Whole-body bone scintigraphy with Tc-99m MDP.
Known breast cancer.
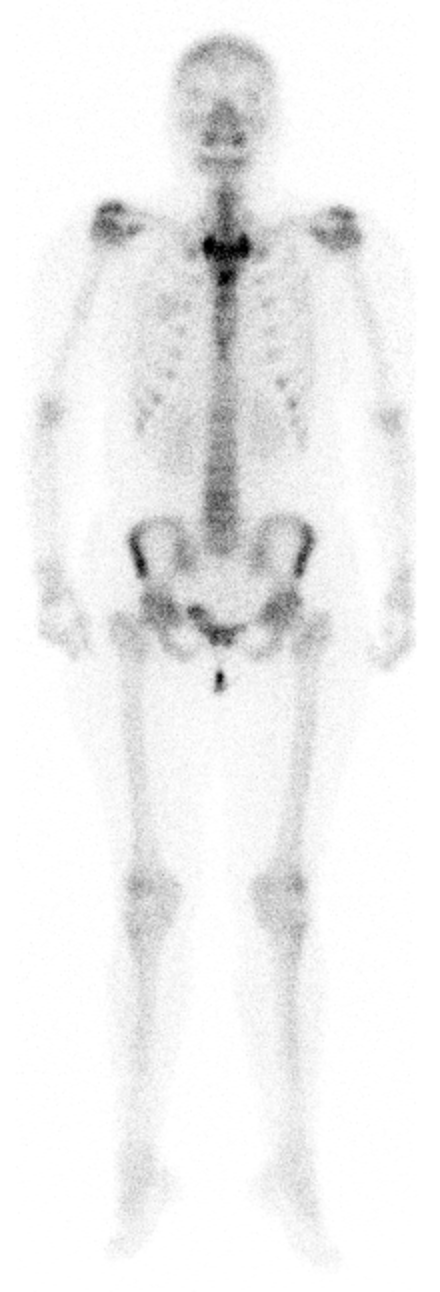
Anterior.
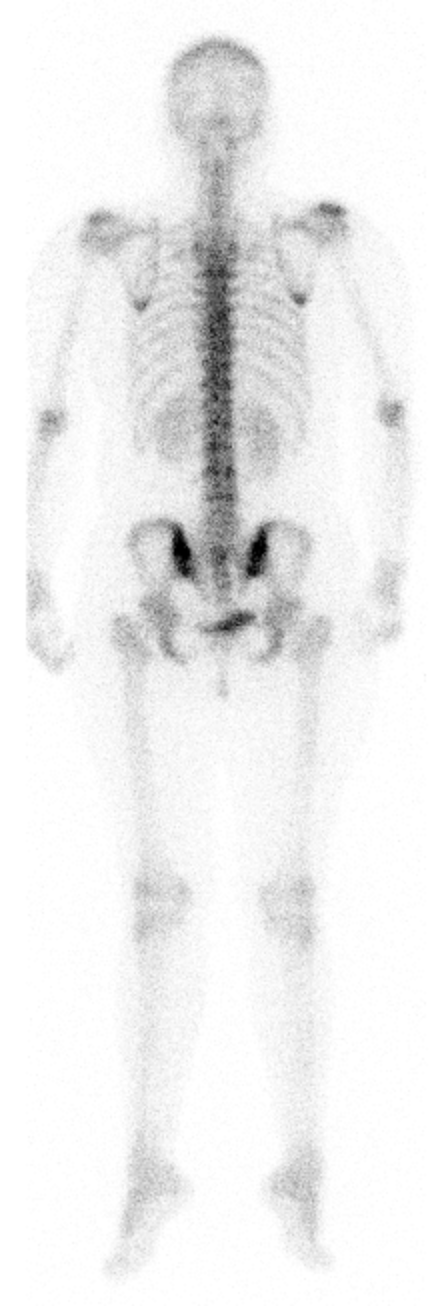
Posterior.
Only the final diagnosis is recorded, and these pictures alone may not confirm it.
Nuclear physician's diagnosis: no bone metastases.